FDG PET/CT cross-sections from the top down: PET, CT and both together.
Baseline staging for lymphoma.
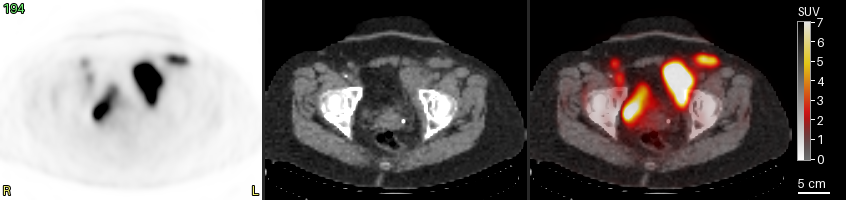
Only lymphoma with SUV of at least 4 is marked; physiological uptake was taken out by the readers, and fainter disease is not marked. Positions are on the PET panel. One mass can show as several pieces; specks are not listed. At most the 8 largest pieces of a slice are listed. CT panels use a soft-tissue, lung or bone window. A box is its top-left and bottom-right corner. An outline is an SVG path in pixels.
Slice 194, pelvis:
- On the left, outline M138 62L132 68V74L137 87L153 108L162 84L165 82L160 71L151 62Z, SUVmax 15.3
- In the groin or lower iliac region, on the left, box (167, 55), (187, 65), SUVmax 6.2
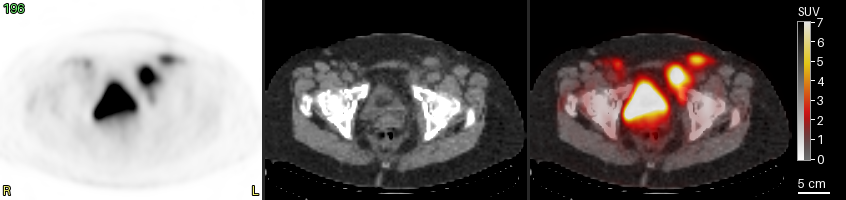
Slice 196, pelvis:
- On the left, outline M143 65L137 71V79L143 88L149 90L160 82V78L149 65Z, SUVmax 10.3
- In the groin or lower iliac region, on the left, box (162, 55), (172, 63), SUVmax 5.3
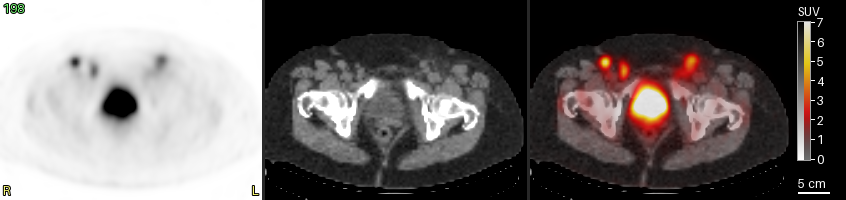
Slice 198, pelvis:
- In the groin or lower iliac region, on the right, box (72, 57), (80, 67), SUVmax 6.2
- In the groin or lower iliac region, on the right, box (92, 68), (95, 75), SUVmax 4.4
- In the groin or lower iliac region, on the left, box (160, 57), (165, 63), SUVmax 4.4
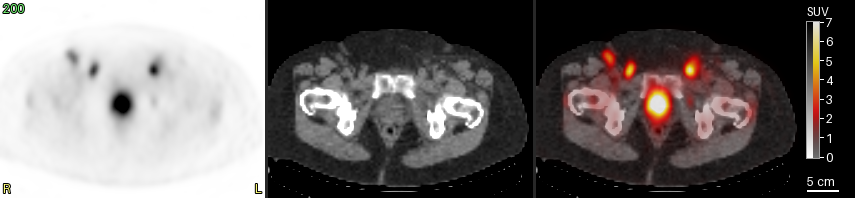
Slice 200, pelvis:
- In the groin or lower iliac region, on the right, box (90, 65), (98, 75), SUVmax 5.7
- In the groin or lower iliac region, on the left, box (150, 65), (158, 75), SUVmax 6.8
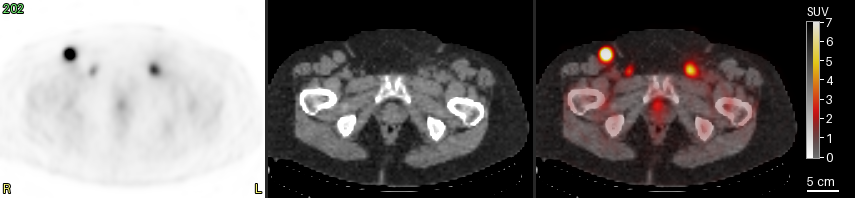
Slice 202, pelvis:
- In the groin or lower iliac region, on the right, box (63, 48), (77, 60), SUVmax 12.6
- In the groin or lower iliac region, on the left, box (150, 65), (158, 75), SUVmax 5.9
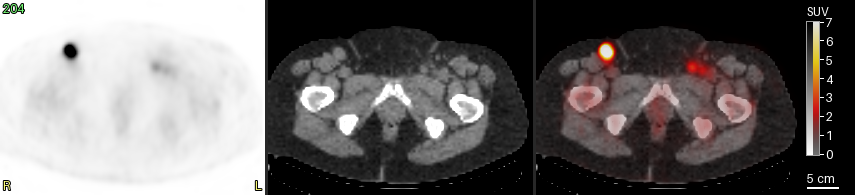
Slice 204, pelvis: tumour in the groin or lower iliac region, on the right, box (62, 45), (78, 60), SUVmax 12.1.
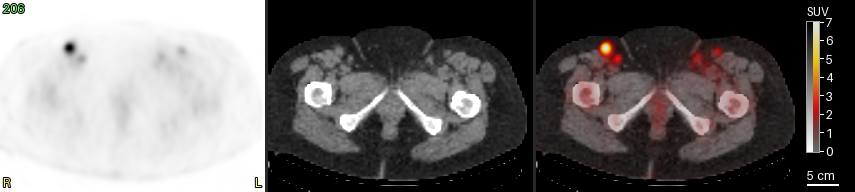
Slice 206, pelvis: tumour in the groin or lower iliac region, on the right, box (65, 42), (75, 52), SUVmax 7.7.
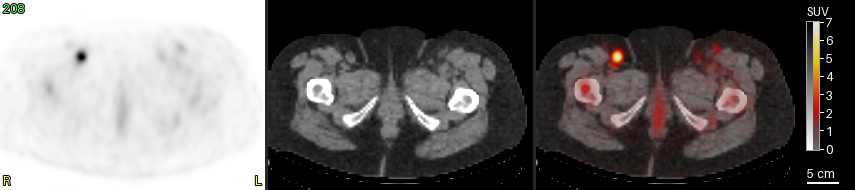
Slice 208, pelvis: tumour in the groin or lower iliac region, on the right, box (77, 52), (85, 62), SUVmax 7.8.
These slices show tumour at the level of the pelvis, partly in the groin or lower iliac region, on both sides; the highest SUV on them is 15.3.
Histology: follicular lymphoma.